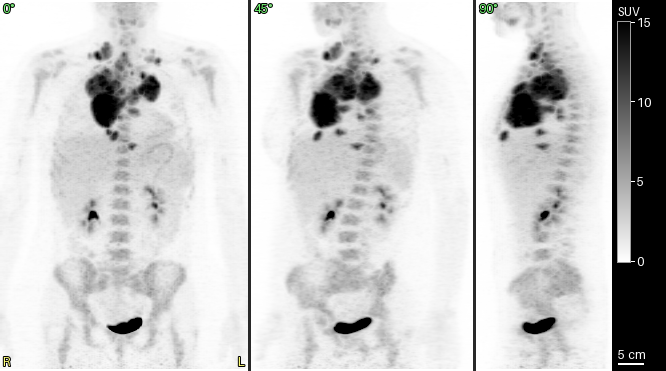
FDG PET, maximum-intensity projections from the front and turned by the angles shown, black at SUV 15.
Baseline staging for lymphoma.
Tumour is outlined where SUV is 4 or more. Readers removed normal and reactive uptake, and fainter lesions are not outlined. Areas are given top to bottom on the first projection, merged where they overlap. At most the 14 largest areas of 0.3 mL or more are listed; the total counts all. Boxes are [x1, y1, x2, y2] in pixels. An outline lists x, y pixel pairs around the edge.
[{"place": "from the neck to the thoracic inlet, on the right", "outline": [104, 42, 100, 50, 92, 54, 88, 53, 88, 59, 92, 58, 100, 62, 112, 58, 112, 45], "ml": 20.8, "suv_max": 16.1},
{"place": "from the thoracic inlet to the chest, on both sides of the midline", "outline": [123, 51, 111, 68, 104, 66, 85, 80, 85, 94, 91, 99, 93, 122, 107, 130, 104, 134, 109, 138, 109, 142, 117, 142, 120, 139, 120, 130, 113, 130, 112, 126, 116, 122, 125, 120, 124, 109, 128, 116, 139, 117, 141, 112, 139, 108, 133, 106, 139, 104, 140, 100, 155, 103, 160, 96, 160, 81, 155, 74, 143, 71, 137, 73, 125, 68, 126, 66, 131, 65, 131, 58, 128, 57, 128, 51], "ml": 722.1, "suv_max": 18.4},
{"place": "at the level of the lower neck and thoracic inlet, on the left", "outline": [149, 56, 144, 58, 147, 63, 160, 66, 160, 62, 163, 61, 160, 57], "ml": 5.0, "suv_max": 11.7},
{"place": "at the level of the diaphragm, on the left", "box": [123, 142, 139, 151], "ml": 7.4, "suv_max": 12.8}]
TMTV 755 mL, highest SUV 18.4.
Histology: Hodgkin lymphoma.